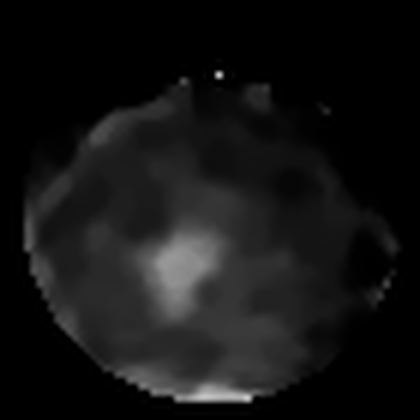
Tc-99m MIBI myocardial perfusion SPECT at rest, CZT camera.
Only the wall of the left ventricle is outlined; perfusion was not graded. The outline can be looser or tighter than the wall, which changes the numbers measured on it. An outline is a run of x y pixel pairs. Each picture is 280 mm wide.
The front of the chest is at the top and the patient's left on the right.
Transaxial slice 1 of 5, from the top down, 12 mm apart.
Wall outline 177 240 203 242 209 249 209 266 187 288 183 299 172 305 150 261.
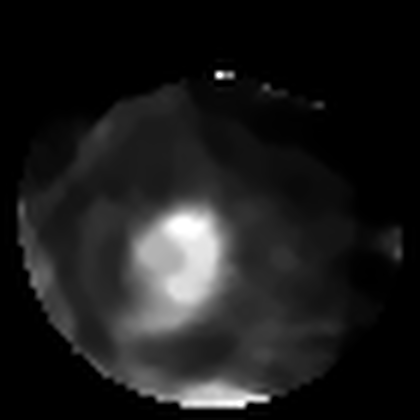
Slice 2.
Wall outline 183 204 206 204 215 213 227 237 227 272 213 299 191 321 177 323 144 290 132 266 132 243 156 218.
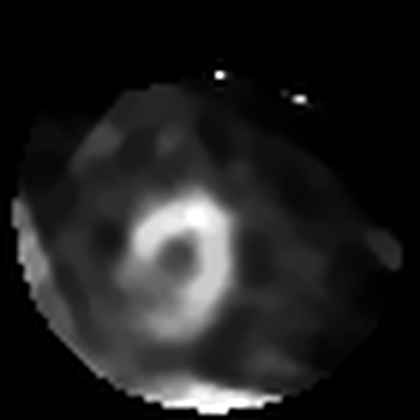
Slice 3.
Wall outline 195 186 203 188 233 219 233 284 203 327 188 335 159 335 144 316 166 299 170 288 190 269 192 249 182 239 171 239 149 273 130 275 126 261 132 254 132 225 153 204 176 198.
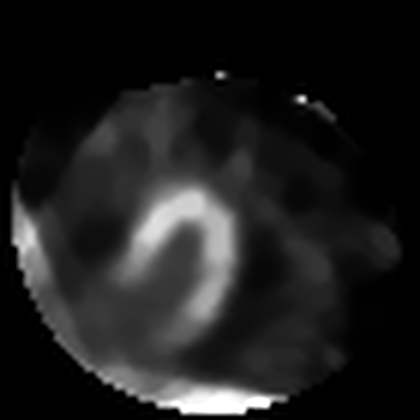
Slice 4.
Wall outline 171 186 200 186 233 219 233 266 215 303 214 315 200 323 186 314 186 303 204 278 204 237 190 223 176 228 171 239 137 273 130 275 126 271 132 231 144 218 152 198.
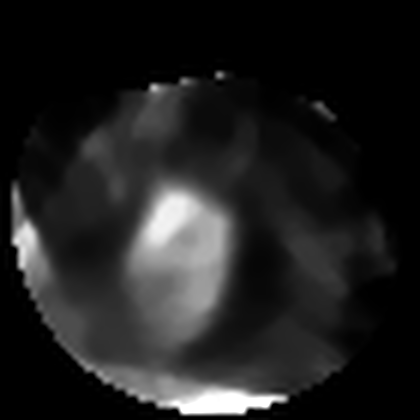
Slice 5.
Wall outline 165 186 188 186 227 219 227 260 221 267 221 284 215 291 215 302 200 317 181 315 190 289 173 265 165 263 146 275 132 266 132 243 144 224 144 213.
Volume of the experts' 3D outline of the wall: 194 mL.